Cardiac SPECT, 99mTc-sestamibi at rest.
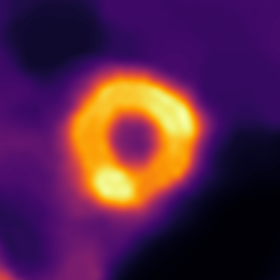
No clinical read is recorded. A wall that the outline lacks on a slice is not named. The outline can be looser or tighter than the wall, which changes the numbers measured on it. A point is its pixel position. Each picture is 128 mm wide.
Apical short-axis slice.
Anterior wall at (x: 130, y: 91), lateral wall at (x: 180, y: 141), inferior wall at (x: 130, y: 191) and septum at (x: 85, y: 141).
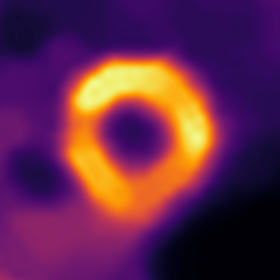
Short axis, mid-ventricle.
Anterior wall at (x: 142, y: 78), lateral wall at (x: 196, y: 141), inferior wall at (x: 142, y: 199) and septum at (x: 81, y: 142).
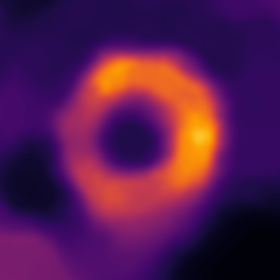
Basal short-axis slice.
Anterior wall at (x: 143, y: 74), lateral wall at (x: 200, y: 145), inferior wall at (x: 143, y: 205) and septum at (x: 77, y: 145).
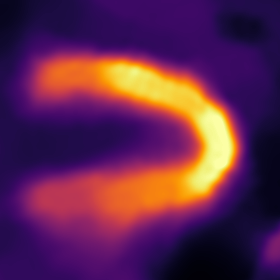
Vertical long axis.
Anterior wall at (x: 131, y: 78), apex at (x: 218, y: 146) and inferior wall at (x: 131, y: 200).
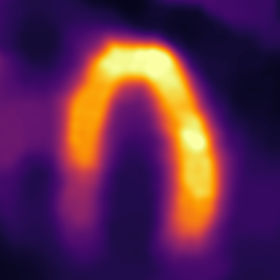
Horizontal long-axis slice.
Apex at (x: 128, y: 61), lateral wall at (x: 196, y: 144) and septum at (x: 80, y: 144).